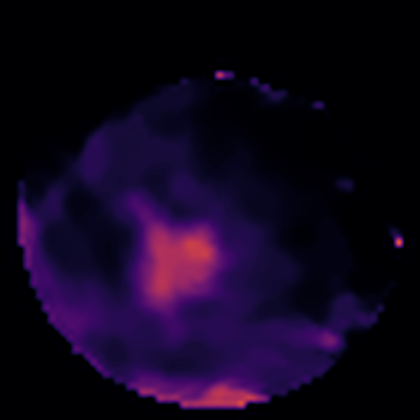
Cardiac SPECT, 99mTc-sestamibi at rest.
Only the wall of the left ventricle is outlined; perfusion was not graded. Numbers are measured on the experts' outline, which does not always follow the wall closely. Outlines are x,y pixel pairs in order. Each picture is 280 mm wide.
The front of the chest is at the top and the patient's left on the right.
Transaxial slice 1 of 7, from the top down, 12 mm apart.
Wall outline [159,228,206,228,215,237,221,266,200,293,177,293,170,299,145,297,144,249].
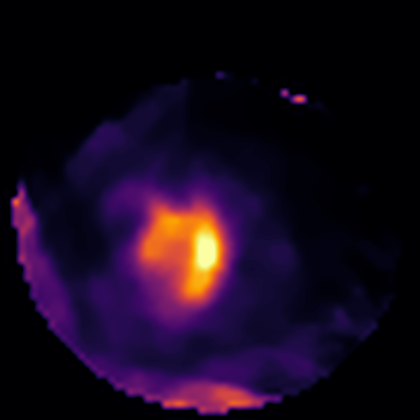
Slice 2.
Wall outline [189,198,214,200,233,237,233,260,221,290,203,309,157,315,126,272,126,249,156,212,170,210].
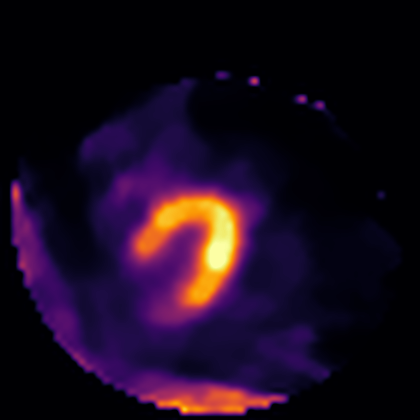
Slice 3.
Wall outline [183,186,218,186,238,200,245,213,245,254,231,287,203,315,176,329,159,329,150,320,150,304,164,300,174,290,180,255,169,247,161,261,141,269,126,259,126,237].
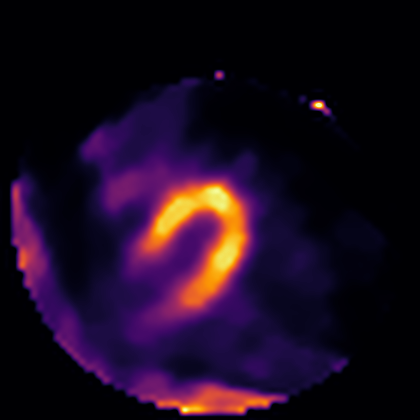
Slice 4.
Wall outline [195,174,224,174,249,198,251,254,239,267,231,287,209,309,188,323,154,329,150,325,151,302,164,300,172,293,175,278,190,269,205,242,215,237,216,226,211,221,201,221,189,227,165,262,147,263,140,269,127,267,126,244,142,233,151,212,161,208].
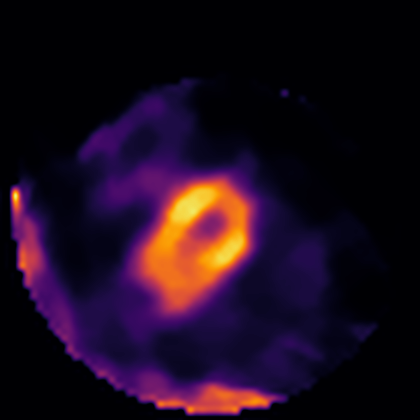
Slice 5.
Wall outline [195,174,230,174,255,198,257,242,249,257,197,309,178,311,172,321,163,319,157,327,150,320,150,297,128,275,126,261,152,222,167,213,176,192].
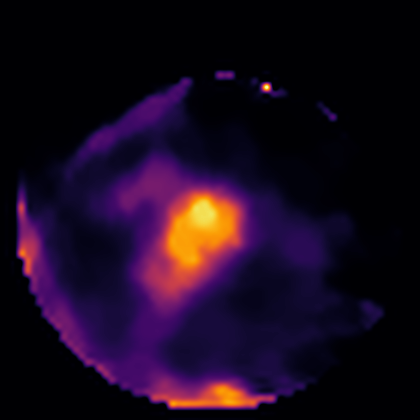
Slice 6.
Wall outline [195,186,224,186,244,200,245,247,234,253,191,297,172,303,163,301,157,309,150,302,154,289,138,272,138,261,162,230,170,210].
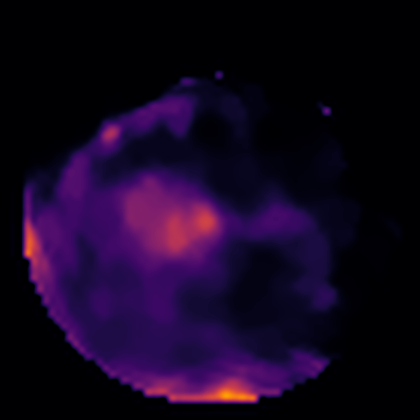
Slice 7.
Wall outline [196,204,214,206,221,219,221,230,197,255,190,257,186,253,186,231,192,224,192,208].
Volume of the experts' 3D outline of the wall: 305 mL.